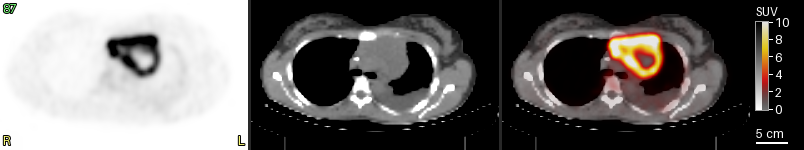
Axial 18F-FDG PET/CT slices; each shows PET in inverted grey, CT and fused PET/CT.
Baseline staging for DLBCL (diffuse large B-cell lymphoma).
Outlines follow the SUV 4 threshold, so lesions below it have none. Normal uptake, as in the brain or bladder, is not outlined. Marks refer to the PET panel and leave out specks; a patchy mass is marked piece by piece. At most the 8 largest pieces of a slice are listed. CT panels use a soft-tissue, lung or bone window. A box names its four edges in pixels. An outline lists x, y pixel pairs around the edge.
Slice 87, chest: tumour mainly on the left, crossing the midline, outline [146, 34, 158, 36, 160, 64, 152, 74, 140, 78, 118, 60, 114, 60, 108, 54, 106, 44, 110, 38, 124, 38, 126, 36, 144, 36], SUVmax 14.0.
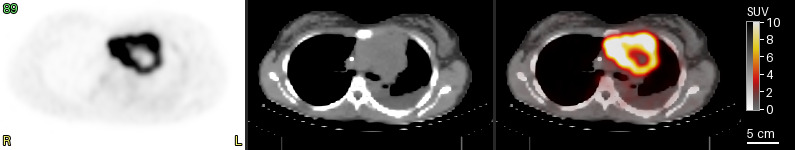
Slice 89, chest: tumour mainly on the left, crossing the midline, outline [130, 34, 134, 36, 154, 34, 162, 44, 162, 64, 150, 74, 138, 74, 130, 68, 124, 68, 118, 60, 110, 56, 108, 42, 116, 36, 130, 36], SUVmax 15.5.
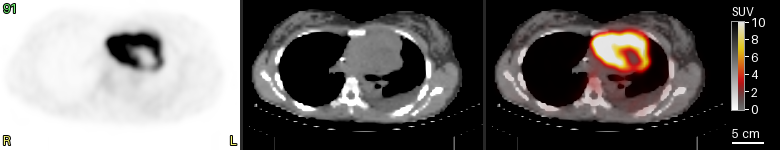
Slice 91, chest: tumour mainly on the left, crossing the midline, outline [141, 30, 138, 33, 115, 33, 105, 41, 105, 47, 111, 58, 114, 58, 120, 65, 126, 65, 133, 70, 145, 70, 138, 51, 144, 48, 155, 59, 155, 64, 150, 70, 160, 70, 165, 61, 163, 59, 163, 41, 155, 33, 147, 33], SUVmax 15.5.
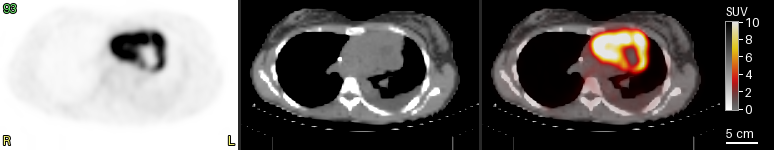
Slice 93, chest: tumour mainly on the left, crossing the midline, outline [136, 30, 133, 33, 113, 35, 108, 43, 110, 52, 121, 63, 136, 65, 145, 70, 148, 67, 140, 50, 149, 45, 155, 51, 155, 57, 158, 59, 151, 70, 156, 73, 163, 70, 165, 68, 165, 38, 163, 33, 157, 30], SUVmax 15.3.
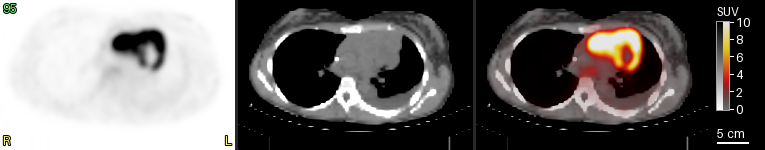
Slice 95, chest: tumour on the left, outline [145, 28, 135, 33, 118, 33, 110, 41, 110, 47, 113, 53, 134, 58, 141, 68, 148, 66, 148, 49, 151, 48, 157, 54, 157, 57, 150, 70, 160, 70, 165, 62, 168, 44, 165, 41, 165, 36, 159, 30], SUVmax 15.7.
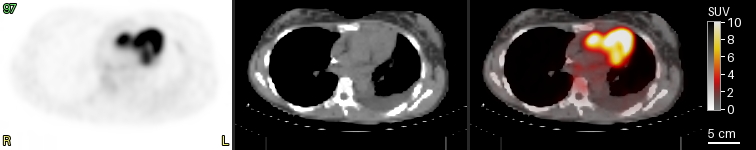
Slice 97, chest: tumour on the left, outline [145, 28, 136, 35, 120, 33, 115, 38, 115, 45, 120, 50, 130, 50, 136, 53, 140, 65, 152, 65, 160, 57, 162, 49, 165, 47, 165, 36, 157, 28], SUVmax 13.1.
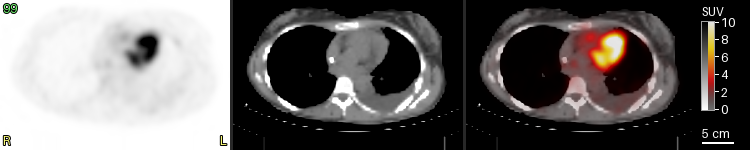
Slice 99, chest: tumour on the left, outline [143, 33, 135, 38, 134, 50, 125, 51, 128, 63, 133, 68, 150, 65, 160, 50, 160, 38, 155, 33], SUVmax 13.3.
On these slices: tumour at the level of the chest, SUVmax 15.7.